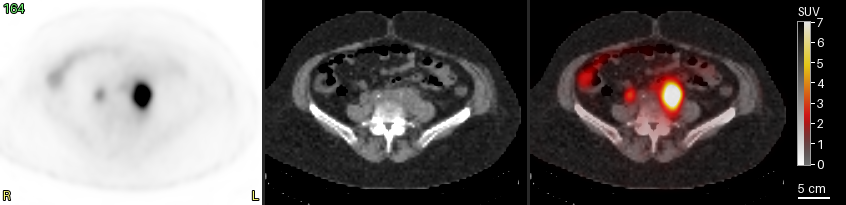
Axial 18F-FDG PET/CT slices; each shows PET in inverted grey, CT and fused PET/CT.
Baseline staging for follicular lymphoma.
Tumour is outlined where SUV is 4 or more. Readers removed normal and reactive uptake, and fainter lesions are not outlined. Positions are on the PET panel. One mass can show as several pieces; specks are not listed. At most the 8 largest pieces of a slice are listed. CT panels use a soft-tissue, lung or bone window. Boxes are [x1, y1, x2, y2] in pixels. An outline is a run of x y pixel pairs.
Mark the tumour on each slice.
Slice 164, pelvis: tumour on the left, outline 138 82 132 91 132 102 140 110 144 110 152 100 152 90 146 82, SUVmax 13.5.
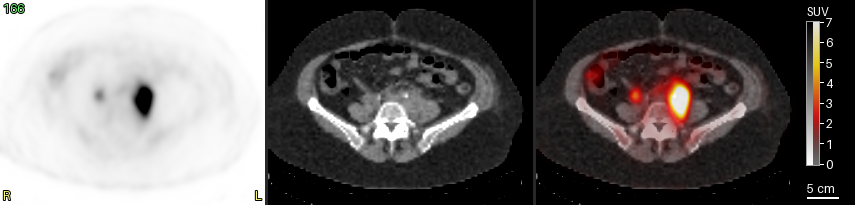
Slice 166, pelvis: tumour on the left, outline 138 85 132 101 135 104 135 109 146 119 153 106 153 91 147 85, SUVmax 12.9.
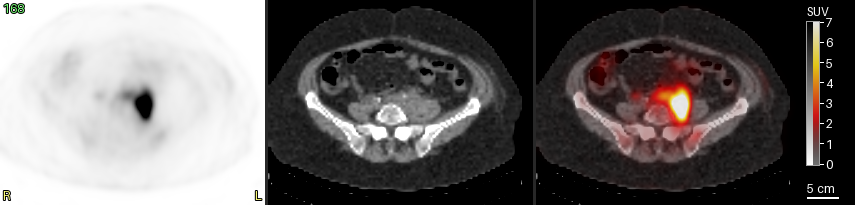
Slice 168, pelvis: tumour on the left, outline 143 90 138 95 132 96 132 104 141 120 149 120 153 114 153 94 149 90, SUVmax 12.1.
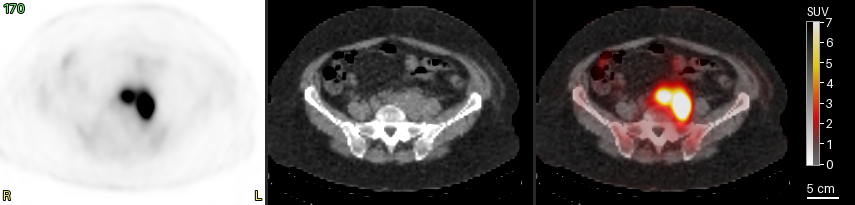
Slice 170, pelvis: tumour mainly on the left, crossing the midline, outline 126 87 120 91 120 99 126 105 133 105 143 120 149 120 155 112 155 98 144 87 134 90, SUVmax 15.2.
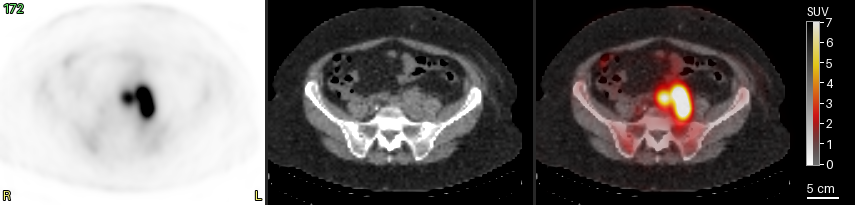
Slice 172, pelvis: tumour mainly on the left, crossing the midline, outline 138 85 131 92 126 90 122 94 122 101 126 105 134 103 142 119 149 120 155 114 153 94 147 85, SUVmax 12.7.
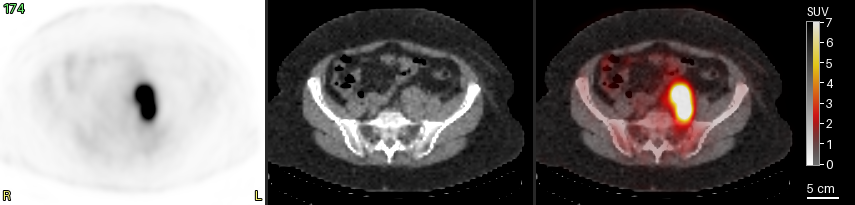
Slice 174, pelvis: tumour on the left, outline 141 82 135 88 135 104 140 109 140 117 146 123 151 123 158 114 158 104 155 101 153 86, SUVmax 14.9.
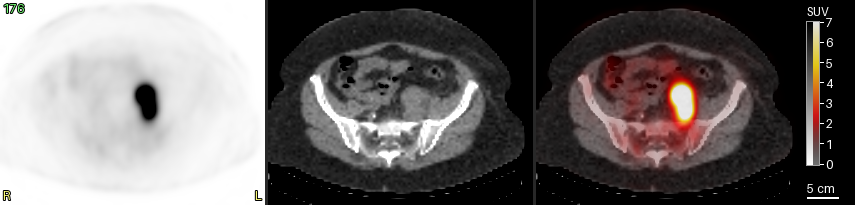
Slice 176, pelvis: tumour on the left, outline 141 82 135 88 135 102 140 109 140 117 146 123 151 123 158 116 158 91 149 82, SUVmax 14.0.
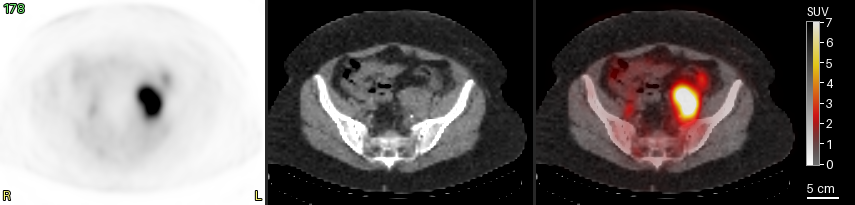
Slice 178, pelvis: tumour on the left, outline 143 85 137 91 137 101 142 106 142 111 148 120 160 114 163 109 163 99 154 87, SUVmax 10.5.
On these slices: tumour at the level of the pelvis, SUVmax 15.2.